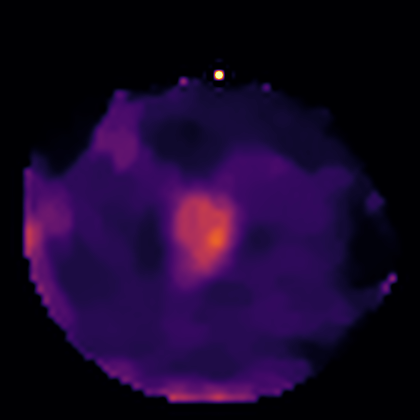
Tc-99m MIBI myocardial perfusion SPECT at rest, CZT camera.
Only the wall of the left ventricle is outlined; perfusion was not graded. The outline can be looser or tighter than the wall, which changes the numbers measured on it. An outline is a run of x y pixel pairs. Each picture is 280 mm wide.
The front of the chest is at the top and the patient's left on the right.
Transaxial slice 1 of 6, from the top down, 12 mm apart.
Wall outline 189 192 224 198 233 207 233 242 225 257 206 275 195 275 188 269 186 255 174 236 174 213.
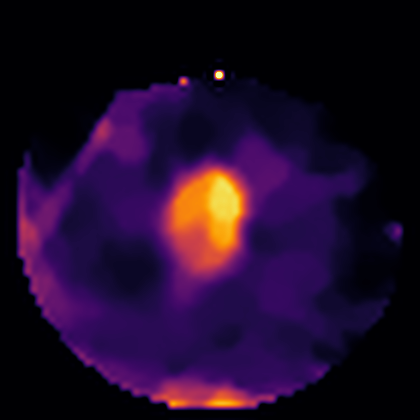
Slice 2.
Wall outline 207 162 218 162 243 174 251 189 251 212 245 219 245 242 237 257 218 275 189 275 162 236 162 207 176 180.
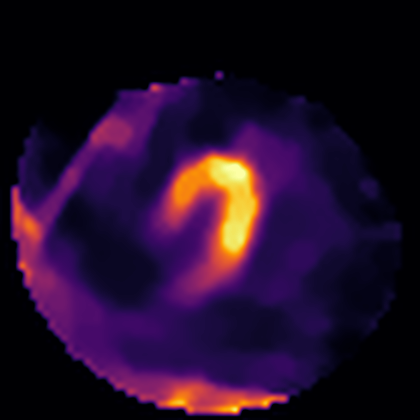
Slice 3.
Wall outline 207 150 242 150 255 162 263 177 263 218 238 273 196 293 192 289 192 273 204 260 204 237 216 208 211 203 201 203 179 225 171 227 162 218 162 201 176 168.
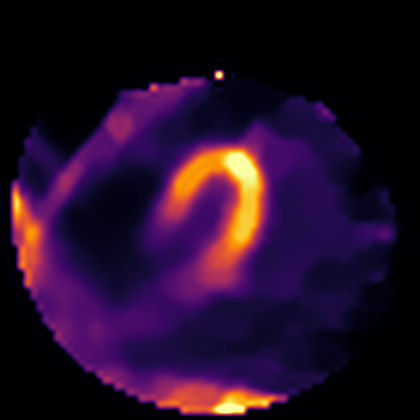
Slice 4.
Wall outline 207 144 255 145 257 158 269 177 269 206 263 213 263 230 223 287 201 287 192 278 192 267 222 224 227 188 210 187 181 221 166 221 162 217 162 201 174 171 192 152.
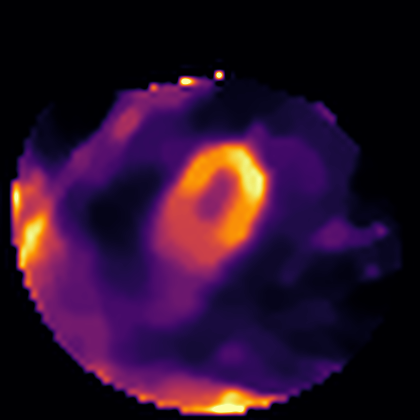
Slice 5.
Wall outline 231 138 248 138 257 147 269 177 269 206 255 233 215 273 183 275 162 254 162 201 198 146 224 144.
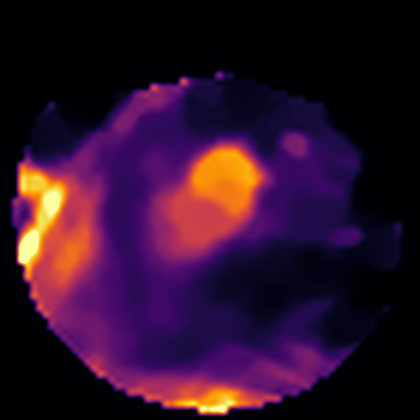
Slice 6.
Wall outline 213 144 242 144 263 165 257 212 233 237 213 245 200 257 172 257 168 253 168 231 172 226 168 207 174 200 174 189 188 162.
Volume of the experts' 3D outline of the wall: 259 mL.